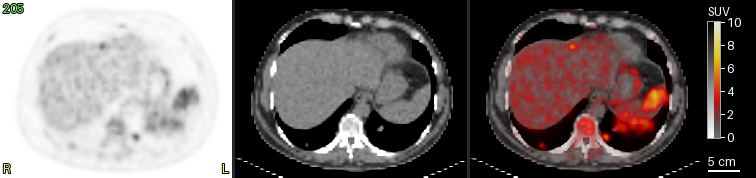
FDG PET/CT cross-sections from the top down: PET, CT and both together.
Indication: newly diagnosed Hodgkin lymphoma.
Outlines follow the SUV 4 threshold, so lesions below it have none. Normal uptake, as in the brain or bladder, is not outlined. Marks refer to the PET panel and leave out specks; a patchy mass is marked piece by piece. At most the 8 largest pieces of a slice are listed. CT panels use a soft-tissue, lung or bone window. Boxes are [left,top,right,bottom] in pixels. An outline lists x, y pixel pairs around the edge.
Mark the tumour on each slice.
Slice 205, diaphragm: tumour on the right, box [100,43,105,48], SUVmax 5.4; on the left, box [148,125,155,130], SUVmax 4.3; in the spleen, box [161,120,168,127], SUVmax 4.7; in the spleen, box [171,120,181,127], SUVmax 5.1; in the spleen, outline [182, 89, 173, 103, 174, 109, 186, 109, 192, 97, 199, 98, 193, 89, 187, 91], SUVmax 6.9.
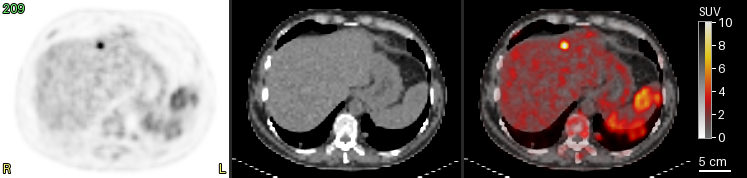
Slice 209, diaphragm: tumour on the right, box [97,41,104,51], SUVmax 12.2; on the left, outline [148, 115, 145, 118, 145, 127, 149, 130, 157, 130, 159, 125, 153, 126, 150, 121, 154, 119], SUVmax 5.4; in the spleen, outline [179, 89, 170, 95, 170, 108, 174, 112, 183, 109, 189, 99, 196, 104, 195, 94, 187, 99, 186, 90], SUVmax 6.9; in the spleen, box [171,122,178,127], SUVmax 4.2; on the left, box [178,130,181,135], SUVmax 4.6.
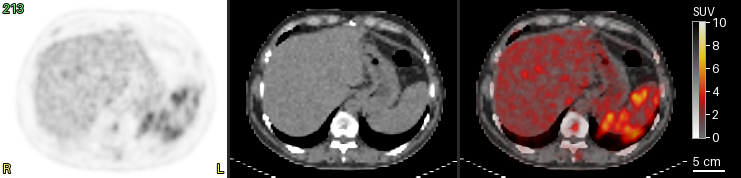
Slice 213, diaphragm: tumour on the left, box [143,112,153,132], SUVmax 6.5; in the spleen, box [156,112,168,130], SUVmax 5.3; in the spleen, box [163,125,181,140], SUVmax 5.9; in the spleen, box [171,89,186,107], SUVmax 6.5; in the spleen, box [194,97,199,104], SUVmax 4.8.
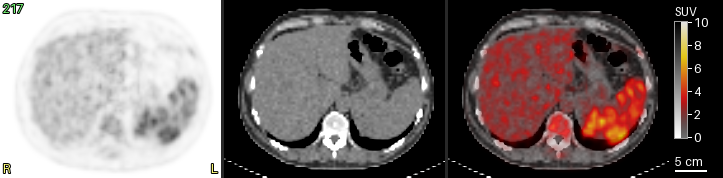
Slice 217, abdomen: tumour in the spleen, outline [157, 109, 160, 115, 158, 117, 151, 117, 145, 109, 134, 135, 144, 135, 146, 130, 152, 127, 164, 125, 164, 126, 160, 128, 157, 136, 163, 142, 173, 142, 180, 135, 180, 130, 166, 124, 168, 121, 168, 113, 164, 109], SUVmax 7.1; in the spleen, box [170,94,175,104], SUVmax 5.1; in the spleen, box [173,117,178,120], SUVmax 4.3; in the spleen, box [178,87,185,97], SUVmax 5.6; in the spleen, box [183,104,191,117], SUVmax 4.8; in the spleen, box [188,84,196,91], SUVmax 5.0.
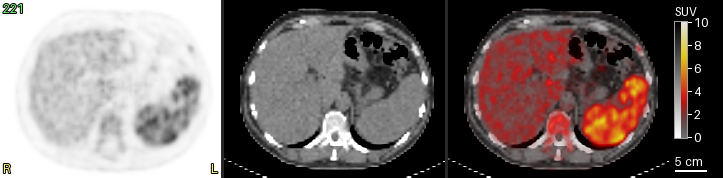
Slice 221, abdomen: tumour in the spleen, outline [186, 76, 178, 82, 180, 93, 173, 92, 173, 99, 177, 102, 181, 94, 185, 98, 185, 106, 182, 109, 176, 109, 171, 114, 166, 107, 151, 117, 152, 107, 145, 107, 137, 115, 142, 123, 137, 125, 137, 134, 142, 136, 145, 142, 154, 145, 155, 134, 161, 130, 163, 133, 160, 135, 161, 145, 170, 145, 175, 142, 178, 139, 178, 130, 173, 126, 180, 119, 182, 112, 185, 118, 180, 126, 188, 127, 188, 113, 191, 111, 191, 105, 198, 101, 198, 100, 194, 99, 189, 104, 188, 98, 198, 91, 198, 84], SUVmax 7.5.
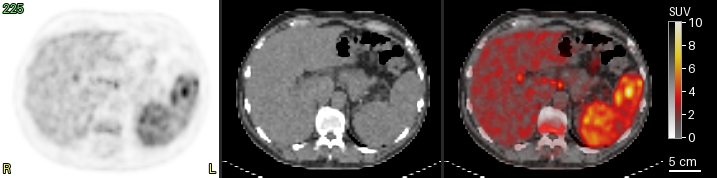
Slice 225, abdomen: tumour near the midline, box [115,82,117,89], SUVmax 6.0; on the left, outline [149, 104, 143, 107, 143, 112, 138, 120, 140, 127, 138, 135, 143, 145, 155, 145, 157, 142, 165, 141, 163, 135, 157, 135, 153, 130, 145, 130, 144, 125, 156, 127, 165, 132, 168, 125, 163, 123, 163, 121, 171, 118, 171, 113, 160, 104], SUVmax 6.9; in the spleen, outline [179, 76, 176, 84, 181, 86, 181, 90, 179, 92, 174, 89, 171, 92, 171, 104, 175, 107, 180, 99, 187, 99, 189, 104, 193, 104, 194, 100, 191, 98, 195, 97, 199, 91, 198, 79, 185, 79], SUVmax 10.1; in the spleen, box [183,120,186,125], SUVmax 4.2.
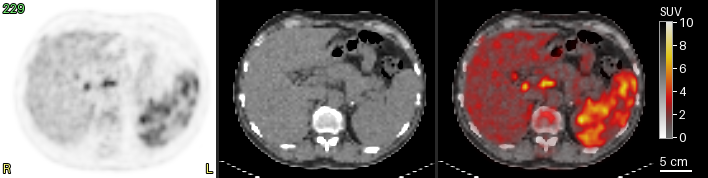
Slice 229, abdomen: tumour on the right, box [84,84,91,92], SUVmax 6.9; near the midline, box [102,79,117,89], SUVmax 7.7; in the spleen, outline [173, 97, 171, 102, 160, 102, 159, 104, 156, 104, 151, 99, 145, 113, 140, 115, 140, 124, 151, 125, 155, 122, 157, 114, 160, 116, 160, 119, 170, 117, 170, 111, 178, 104], SUVmax 8.4; in the spleen, outline [161, 122, 156, 130, 154, 127, 140, 135, 148, 145, 162, 145, 165, 141, 160, 138, 160, 134, 165, 132, 165, 125], SUVmax 6.4; in the spleen, outline [178, 76, 183, 83, 180, 93, 184, 97, 188, 96, 192, 83, 198, 92, 198, 79, 195, 76, 187, 79, 185, 76], SUVmax 7.3; in the spleen, box [178,112,190,125], SUVmax 4.8; in the spleen, box [188,99,196,107], SUVmax 5.4.
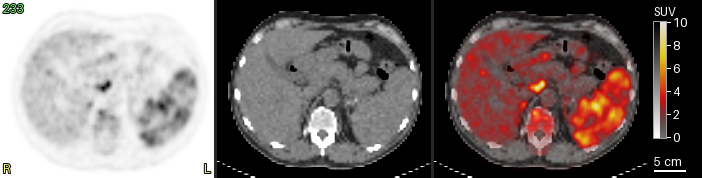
Slice 233, abdomen: tumour near the midline, box [97,79,112,92], SUVmax 10.6; on the left, box [140,117,150,125], SUVmax 5.3; in the spleen, outline [151, 130, 141, 132, 140, 137, 146, 145, 153, 147, 163, 140, 158, 138, 158, 130], SUVmax 6.9; in the spleen, outline [163, 91, 156, 102, 149, 99, 145, 103, 148, 118, 154, 112, 159, 112, 168, 118, 168, 111, 177, 100], SUVmax 9.3; in the spleen, outline [176, 107, 173, 121, 163, 125, 161, 130, 172, 127, 177, 130, 180, 125, 183, 127, 186, 124, 191, 112, 186, 107], SUVmax 7.1; in the spleen, box [171,84,173,91], SUVmax 4.2; on the left, box [173,71,196,86], SUVmax 6.6.
These slices show tumour from the diaphragm to the abdomen, mostly in the spleen, on both sides; the highest SUV on them is 12.2.